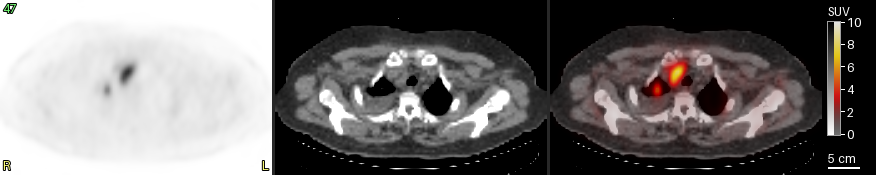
PET/CT with FDG, axial slices, top to bottom.
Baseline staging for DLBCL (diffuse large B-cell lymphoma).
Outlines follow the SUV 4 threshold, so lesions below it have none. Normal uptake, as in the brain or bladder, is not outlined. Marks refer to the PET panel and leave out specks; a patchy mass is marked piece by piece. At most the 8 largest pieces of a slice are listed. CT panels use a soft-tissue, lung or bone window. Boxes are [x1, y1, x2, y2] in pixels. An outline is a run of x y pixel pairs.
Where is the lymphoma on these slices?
Slice 47, lower neck and thoracic inlet: tumour on the right, box [120, 65, 135, 85], SUVmax 8.1.
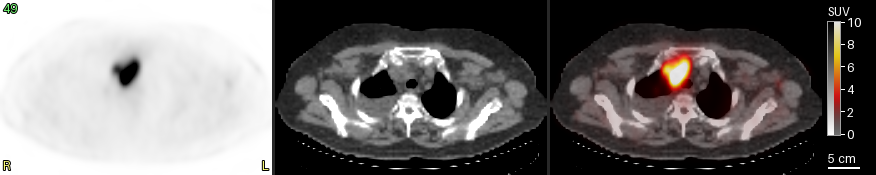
Slice 49, lower neck and thoracic inlet: tumour on the right, outline 131 57 124 62 116 62 112 66 112 74 121 88 129 88 140 74 140 61 136 57, SUVmax 16.9.
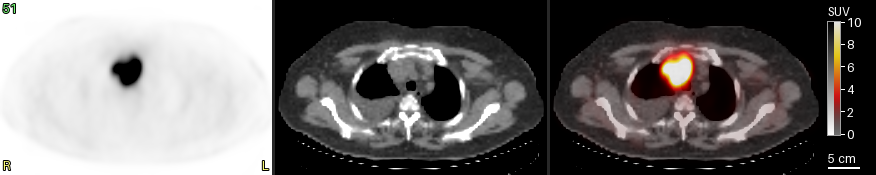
Slice 51, chest: tumour in the mediastinum, mainly on the right, crossing the midline, outline 132 53 126 57 117 58 110 68 112 77 116 78 124 88 134 88 142 77 142 58, SUVmax 19.5.
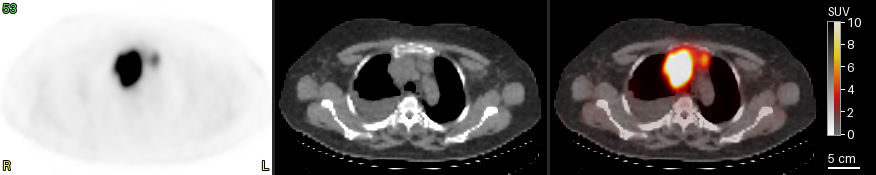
Slice 53, chest: tumour in the mediastinum, on both sides of the midline, outline 131 47 115 58 115 63 112 66 112 72 117 76 123 90 134 88 140 82 146 63 155 67 160 62 157 55 146 57 142 50, SUVmax 19.2.
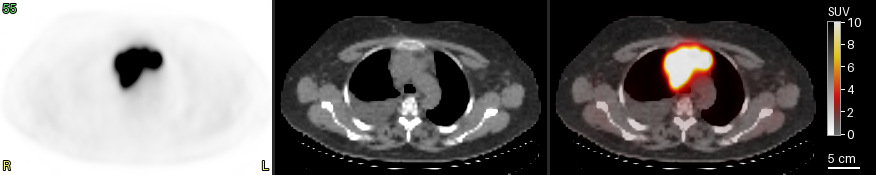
Slice 55, chest: tumour in the mediastinum, on both sides of the midline, outline 130 45 120 50 112 61 117 82 123 90 132 90 146 73 156 73 165 64 165 58 159 50 149 45, SUVmax 22.3.
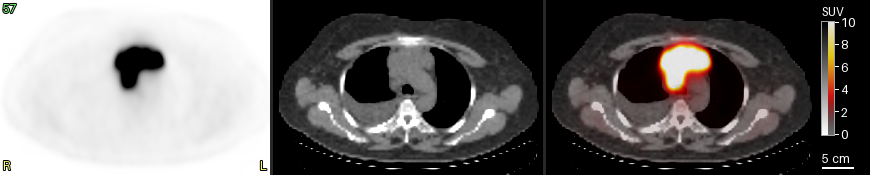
Slice 57, chest: tumour in the mediastinum, on both sides of the midline, outline 128 45 115 53 112 66 117 74 120 87 126 93 131 93 138 89 142 75 159 73 165 67 165 56 152 45, SUVmax 23.0.
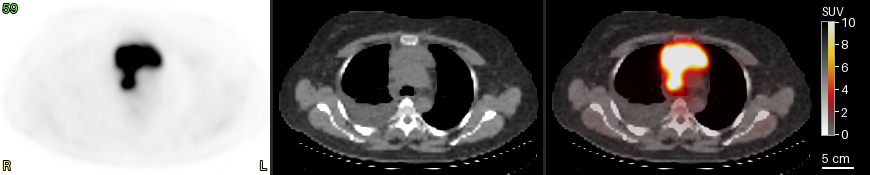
Slice 59, chest: tumour in the mediastinum, on both sides of the midline, outline 126 42 115 48 115 69 120 74 120 89 124 93 131 93 138 89 138 74 144 70 159 70 163 66 163 56 149 42, SUVmax 23.2.
These slices show tumour from the thoracic inlet to the chest, mostly in the mediastinum; the highest SUV on them is 23.2.